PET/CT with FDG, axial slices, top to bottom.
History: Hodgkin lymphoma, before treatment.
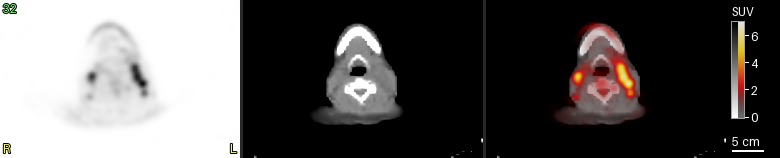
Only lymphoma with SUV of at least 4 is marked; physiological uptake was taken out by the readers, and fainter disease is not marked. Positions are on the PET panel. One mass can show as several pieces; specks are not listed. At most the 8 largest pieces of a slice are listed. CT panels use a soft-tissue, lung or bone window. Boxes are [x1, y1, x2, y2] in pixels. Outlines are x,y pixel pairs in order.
Slice 32, neck: tumour on the right, box [90, 73, 95, 80], SUVmax 5.6; on the left, outline [133,65,132,76,135,82,144,89,147,83,140,74,138,66], SUVmax 6.7.
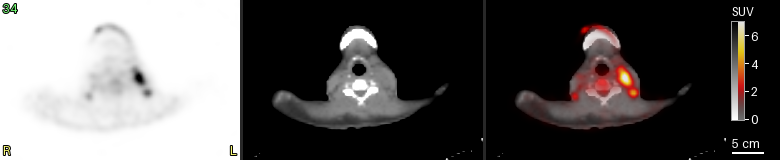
Slice 34, neck: tumour on the left, box [135, 70, 145, 85], SUVmax 8.1.
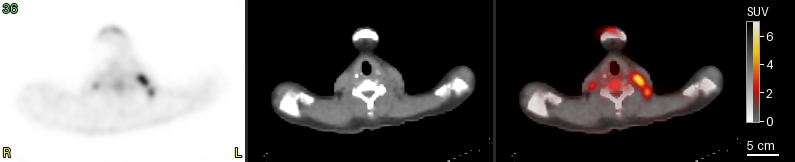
Slice 36, neck: tumour on the left, box [138, 75, 148, 85], SUVmax 6.3.
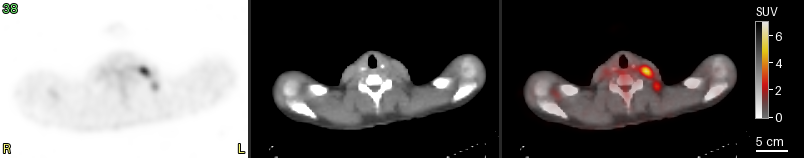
Slice 38, neck: tumour on the left, box [140, 68, 148, 75], SUVmax 5.9.
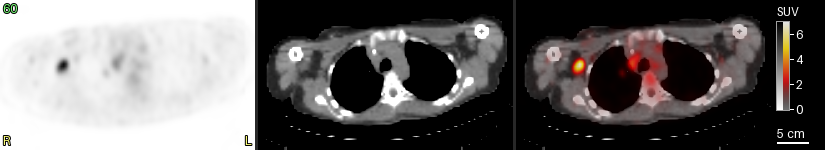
Slice 60, chest: tumour in the axilla, on the right, box [57, 60, 68, 70], SUVmax 6.7.
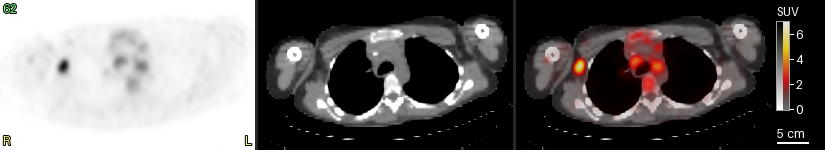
Slice 62, chest: tumour in the axilla, on the right, box [60, 60, 68, 73], SUVmax 6.8.
On these slices: tumour from the neck to the chest, partly in the axilla, on both sides, SUVmax 8.1.